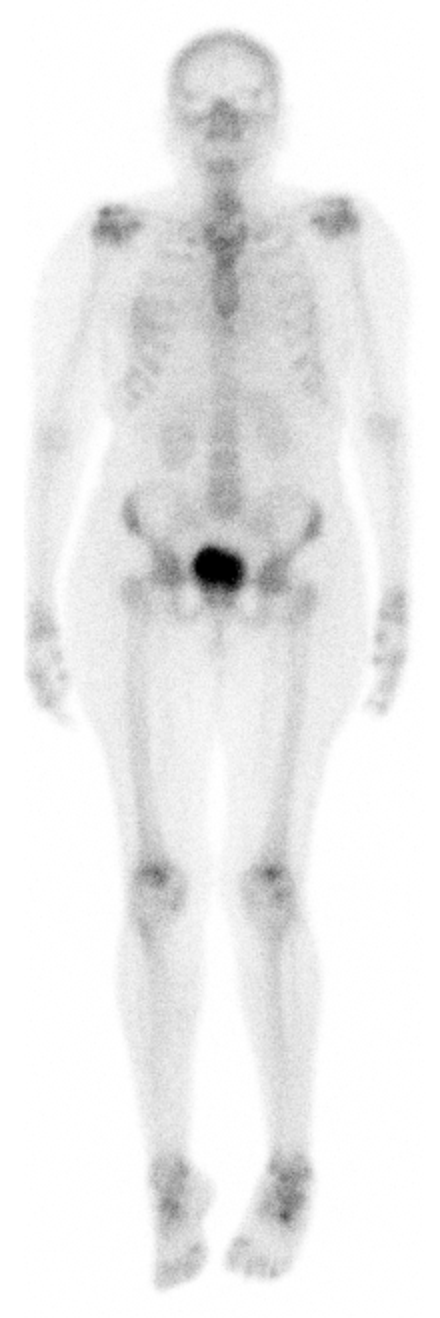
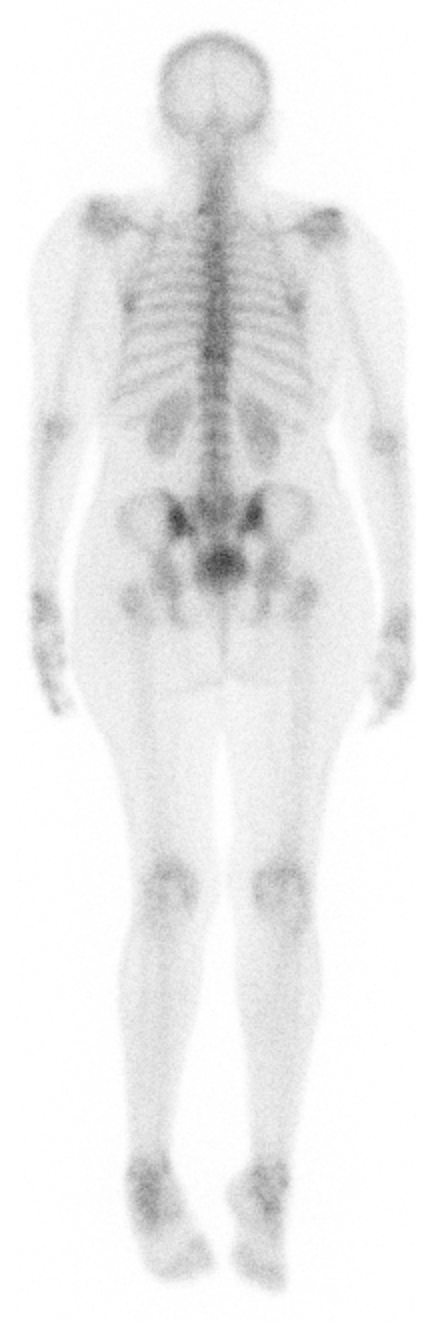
Whole-body Tc-99m MDP bone scan.
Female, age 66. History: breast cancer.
Anterior and posterior views.
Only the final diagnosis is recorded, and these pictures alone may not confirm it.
Diagnosis: no bone metastases.